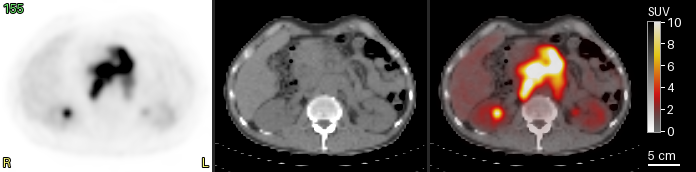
FDG PET/CT cross-sections from the top down: PET, CT and both together.
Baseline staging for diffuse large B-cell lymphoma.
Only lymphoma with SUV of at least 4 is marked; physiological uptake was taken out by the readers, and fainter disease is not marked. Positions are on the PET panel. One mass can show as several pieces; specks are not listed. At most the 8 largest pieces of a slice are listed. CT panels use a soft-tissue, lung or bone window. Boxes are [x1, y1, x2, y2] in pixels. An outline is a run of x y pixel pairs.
Slice 155, abdomen: tumour on both sides of the midline, outline 118 45 107 51 110 54 108 57 87 68 92 76 91 100 96 100 116 80 122 84 126 95 130 94 135 84 135 61 124 47, SUVmax 15.9.
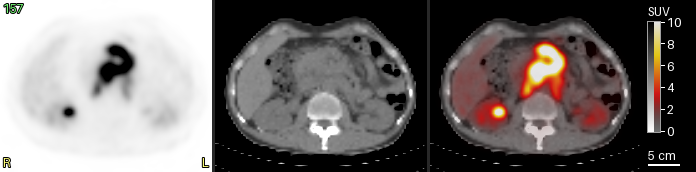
Slice 157, abdomen: tumour near the midline, outline 113 42 105 48 107 59 101 62 97 68 97 78 92 88 93 95 99 95 104 87 109 87 116 80 122 81 122 89 127 95 127 94 127 89 132 82 130 76 135 69 135 56 124 45, SUVmax 15.7.
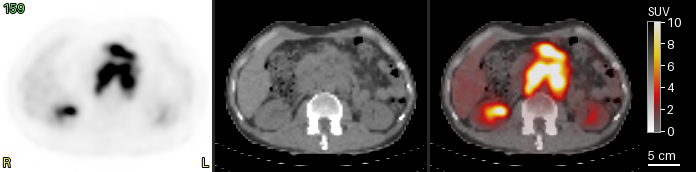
Slice 159, abdomen: tumour mainly on the left, crossing the midline, outline 113 42 111 45 105 45 105 52 109 56 95 73 95 94 101 95 116 80 122 94 132 97 137 87 139 72 137 55 119 42, SUVmax 15.5.
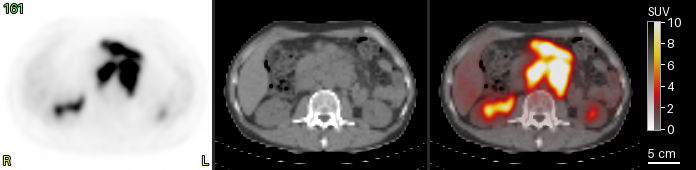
Slice 161, abdomen: tumour mainly on the left, crossing the midline, outline 103 40 100 47 109 56 95 70 97 87 102 91 113 78 116 78 120 87 131 99 140 82 142 53 133 47 128 47 123 42, SUVmax 17.5.
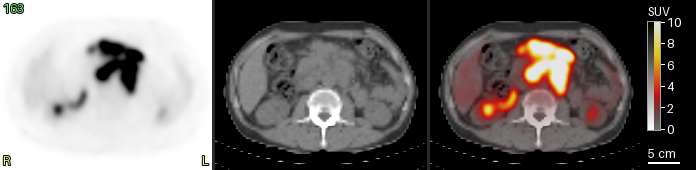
Slice 163, abdomen: tumour on both sides of the midline, outline 102 38 87 48 90 55 96 53 102 59 102 64 95 68 95 80 104 85 112 80 114 75 116 75 122 89 128 95 134 95 137 90 137 79 140 77 140 66 145 62 142 50 123 42, SUVmax 17.2.
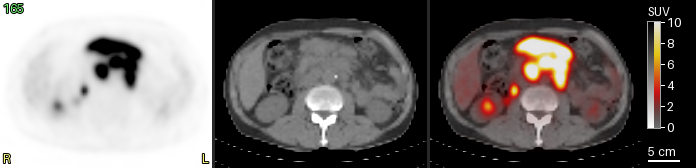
Slice 165, abdomen: tumour on both sides of the midline, outline 95 38 85 45 85 50 88 53 94 53 99 58 92 66 95 77 98 80 107 80 111 73 121 73 125 85 132 91 137 85 142 51 127 40, SUVmax 16.4.
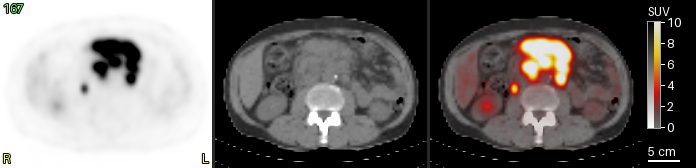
Slice 167, abdomen: tumour on both sides of the midline, outline 97 38 90 43 90 50 97 56 97 59 92 61 92 72 100 80 107 80 112 70 123 68 125 82 128 85 134 85 140 74 142 51 132 40, SUVmax 18.0.
On these slices: tumour at the level of the abdomen, SUVmax 18.0.